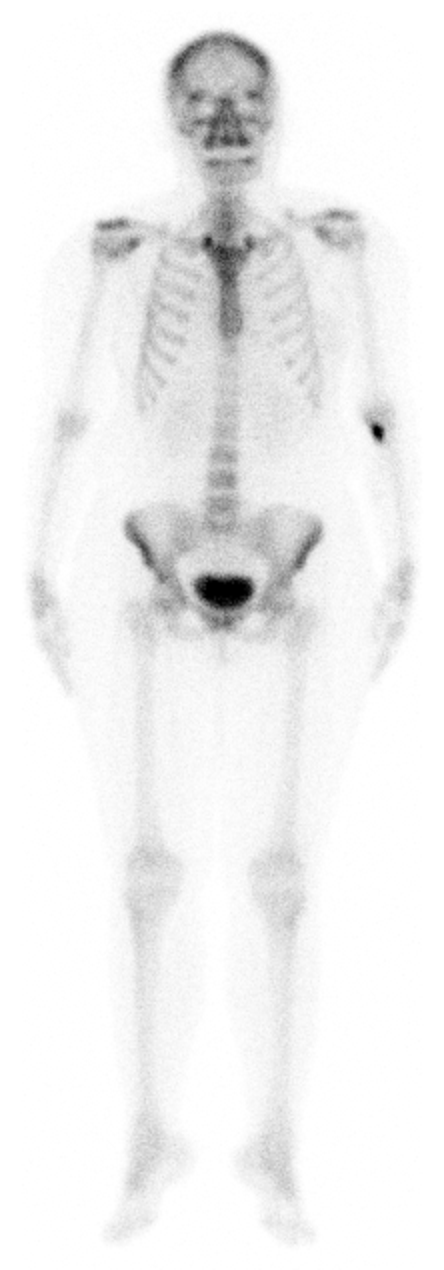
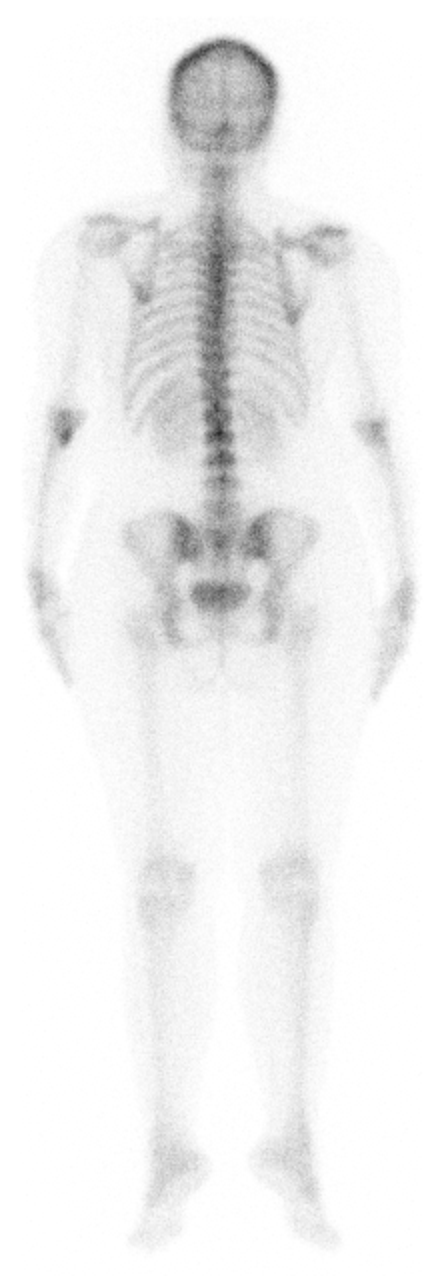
Bone scintigraphy of the whole body.
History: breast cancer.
Anterior and posterior views.
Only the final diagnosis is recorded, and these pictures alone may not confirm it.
Nuclear physician's diagnosis: no bone metastases.